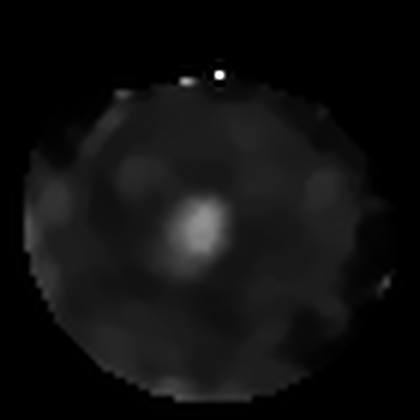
Cardiac SPECT, 99mTc-sestamibi at rest.
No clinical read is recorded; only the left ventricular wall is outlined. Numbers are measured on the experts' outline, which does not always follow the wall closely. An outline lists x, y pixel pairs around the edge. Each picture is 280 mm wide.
The front of the chest is at the top and the patient's left on the right.
Transaxial slice 1 of 7, from the top down, 12 mm apart.
Wall outline [195, 204, 212, 204, 221, 213, 221, 236, 206, 251, 189, 251, 180, 242, 180, 219].
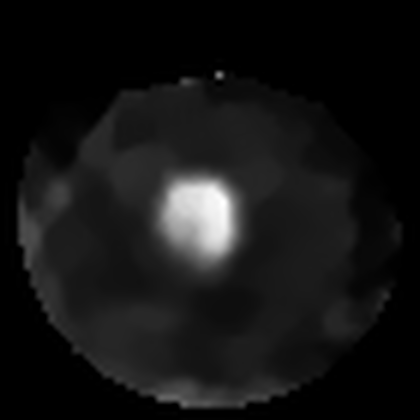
Slice 2.
Wall outline [177, 174, 212, 174, 227, 182, 239, 201, 239, 236, 218, 263, 201, 263, 177, 251, 156, 224, 162, 189].
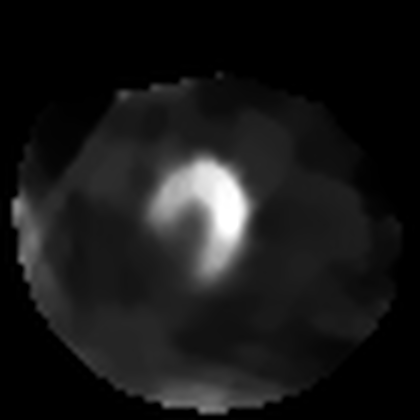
Slice 3.
Wall outline [195, 156, 212, 156, 227, 164, 251, 201, 245, 242, 237, 257, 212, 281, 198, 272, 198, 231, 202, 226, 198, 218, 183, 215, 170, 227, 159, 227, 150, 218, 150, 201, 164, 174].
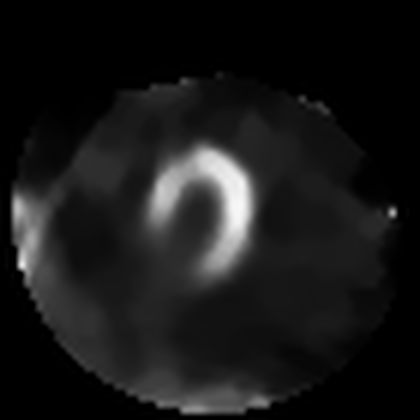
Slice 4.
Wall outline [201, 144, 227, 152, 249, 174, 251, 188, 257, 195, 257, 206, 251, 213, 251, 242, 224, 275, 202, 275, 198, 271, 198, 261, 216, 236, 216, 195, 209, 187, 189, 185, 179, 195, 165, 226, 154, 227, 150, 223, 150, 189, 156, 177, 174, 158].
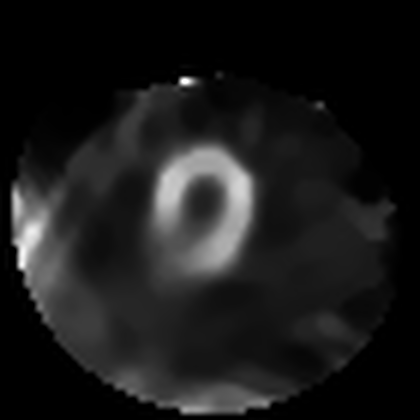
Slice 5.
Wall outline [195, 144, 218, 144, 251, 177, 251, 224, 239, 243, 237, 257, 212, 275, 189, 275, 174, 256, 203, 238, 216, 224, 222, 212, 222, 189, 215, 181, 195, 179, 187, 186, 185, 206, 179, 213, 179, 230, 170, 239, 163, 237, 152, 220, 156, 212, 156, 177, 162, 165, 177, 150, 188, 150].
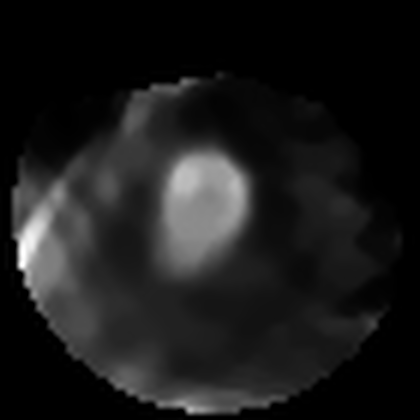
Slice 6.
Wall outline [189, 150, 218, 150, 243, 174, 245, 218, 221, 249, 210, 253, 194, 269, 177, 269, 162, 248, 162, 183, 168, 176, 170, 162].
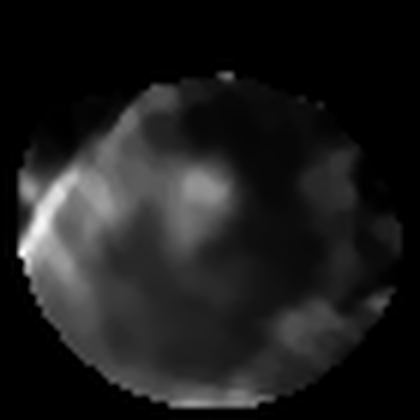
Slice 7.
Wall outline [184, 168, 212, 168, 227, 183, 226, 207, 216, 211, 188, 245, 176, 239, 168, 224, 168, 190, 179, 183].
Volume of the experts' 3D outline of the wall: 222 mL.